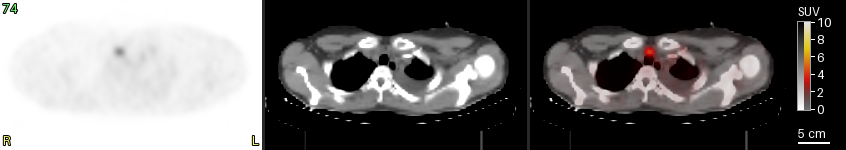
FDG PET/CT cross-sections from the top down: PET, CT and both together.
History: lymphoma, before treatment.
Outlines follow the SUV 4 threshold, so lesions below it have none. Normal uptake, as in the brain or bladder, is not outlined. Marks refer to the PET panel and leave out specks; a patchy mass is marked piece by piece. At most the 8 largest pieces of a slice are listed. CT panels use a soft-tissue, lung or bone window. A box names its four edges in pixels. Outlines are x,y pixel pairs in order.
Slice 74, lower neck and thoracic inlet: tumour on the right, box left=117, top=50, right=122, bottom=55, SUVmax 4.4.
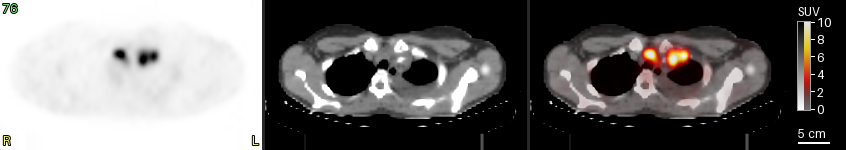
Slice 76, chest:
- Near the midline, outline [121,47,111,53,126,64,128,53], SUVmax 12.8
- In the mediastinum, on the left, box left=137, top=50, right=160, bottom=67, SUVmax 11.9
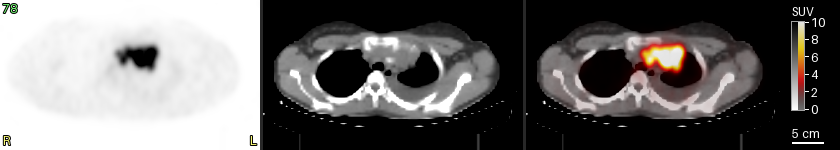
Slice 78, chest: tumour in the mediastinum, mainly on the left, crossing the midline, outline [126,45,115,53,121,65,131,63,138,70,151,72,155,69,160,53,157,45,131,47], SUVmax 15.1.
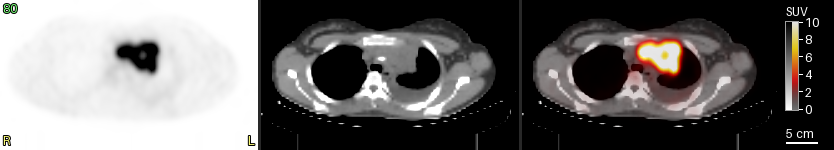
Slice 80, chest: tumour in the mediastinum, on the left, outline [143,40,142,42,121,42,115,48,115,57,124,63,129,63,139,73,155,75,158,72,160,48,155,40], SUVmax 15.7.
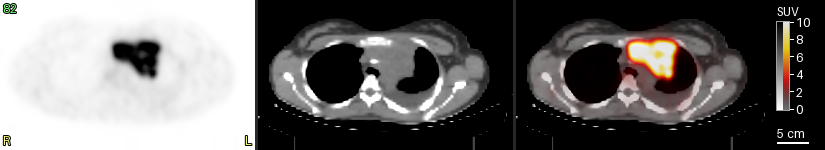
Slice 82, chest: tumour in the mediastinum, mainly on the left, crossing the midline, outline [118,40,112,44,112,56,118,63,126,63,141,78,154,78,158,74,158,56,163,46,157,40,138,40,136,43,129,43,127,40], SUVmax 13.9.
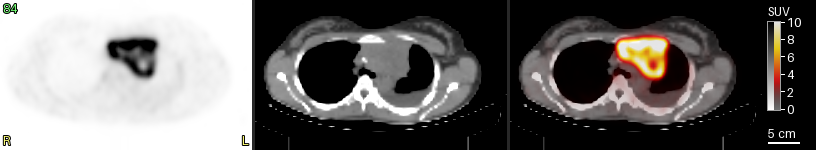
Slice 84, chest: tumour in the mediastinum, mainly on the left, crossing the midline, outline [120,38,110,40,107,44,107,54,110,60,125,65,138,78,151,78,155,74,157,41,154,38], SUVmax 13.9.
These slices show tumour from the thoracic inlet to the chest, in the mediastinum, on both sides; the highest SUV on them is 15.7.
Histology: DLBCL (diffuse large B-cell lymphoma).